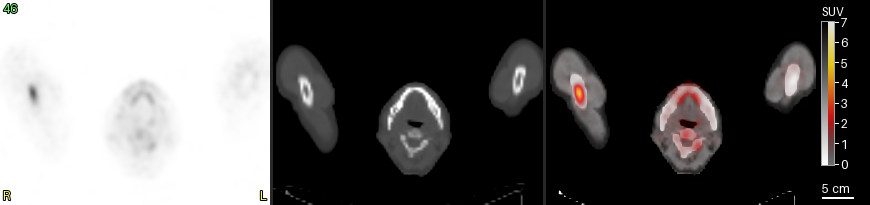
PET/CT with FDG, axial slices, top to bottom.
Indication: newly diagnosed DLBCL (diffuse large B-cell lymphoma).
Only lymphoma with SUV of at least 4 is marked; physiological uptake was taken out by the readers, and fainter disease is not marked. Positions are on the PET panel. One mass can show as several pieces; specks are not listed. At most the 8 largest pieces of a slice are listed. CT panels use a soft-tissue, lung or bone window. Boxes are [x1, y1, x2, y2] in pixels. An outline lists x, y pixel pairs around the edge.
{"slice": 46, "level": "neck", "tumour": [{"place": "in bone, on the right", "box": [30, 90, 35, 97], "suv_max": 4.6}]}
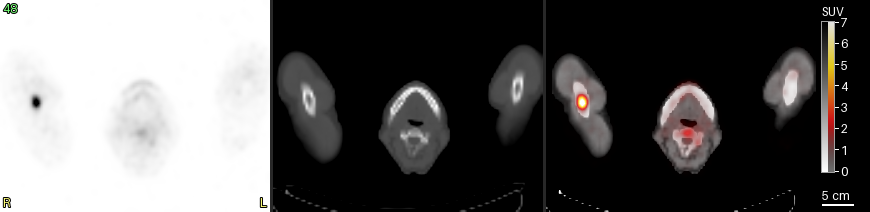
{"slice": 48, "level": "neck", "tumour": [{"place": "in bone, on the right", "box": [32, 97, 40, 107], "suv_max": 9.5}]}
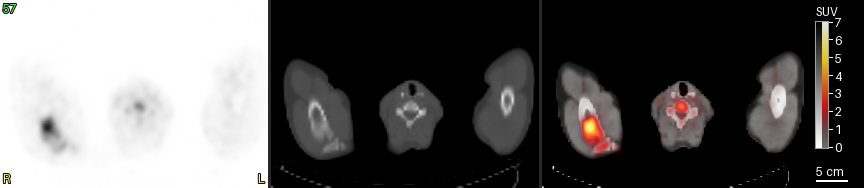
{"slice": 57, "level": "neck", "tumour": [{"place": "in bone, on the right", "box": [43, 120, 53, 133], "suv_max": 6.1}]}
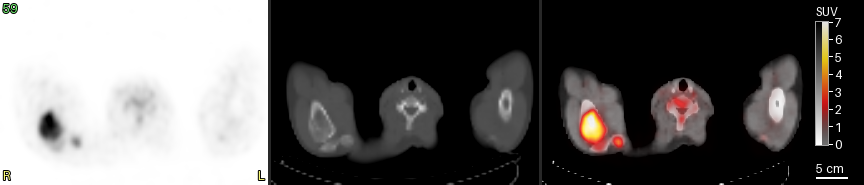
{"slice": 59, "level": "neck", "tumour": [{"place": "in bone, on the right", "outline": [50, 112, 43, 115, 40, 134, 44, 138, 55, 140, 60, 135, 60, 125], "suv_max": 7.8}]}
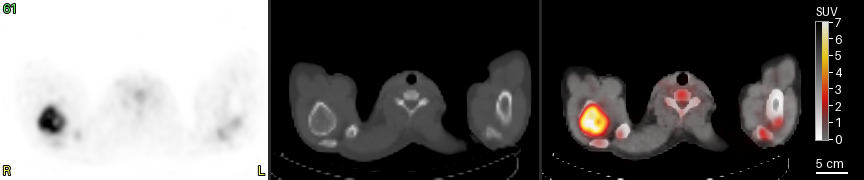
{"slice": 61, "level": "neck", "tumour": [{"place": "in bone, on the right", "outline": [49, 107, 40, 116, 40, 127, 49, 133, 59, 133, 63, 126, 63, 119, 54, 107], "suv_max": 8.3}]}
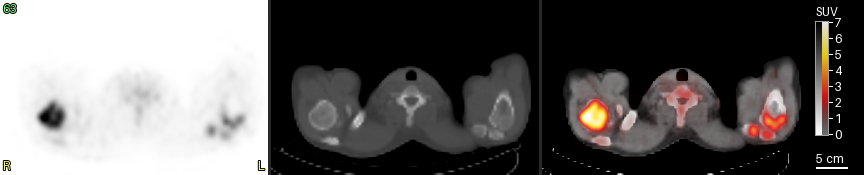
{"slice": 63, "level": "lower neck and thoracic inlet", "tumour": [{"place": "in bone, on the right", "outline": [51, 105, 40, 113, 40, 122, 49, 128, 59, 128, 65, 115, 62, 110], "suv_max": 7.8}]}
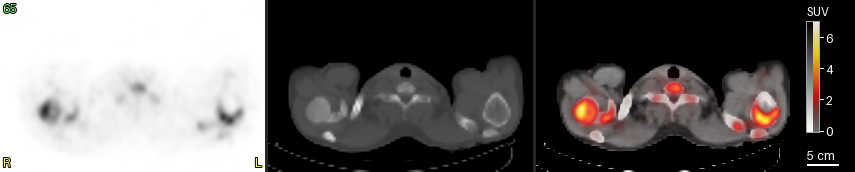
{"slice": 65, "level": "lower neck and thoracic inlet", "tumour": [{"place": "in bone, on the right", "box": [40, 105, 50, 117], "suv_max": 5.8}, {"place": "in bone, on the left", "outline": [221, 112, 220, 119, 231, 125, 235, 118], "suv_max": 5.5}]}
On these slices: tumour from the neck to the thoracic inlet, in bone, on both sides, SUVmax 9.5.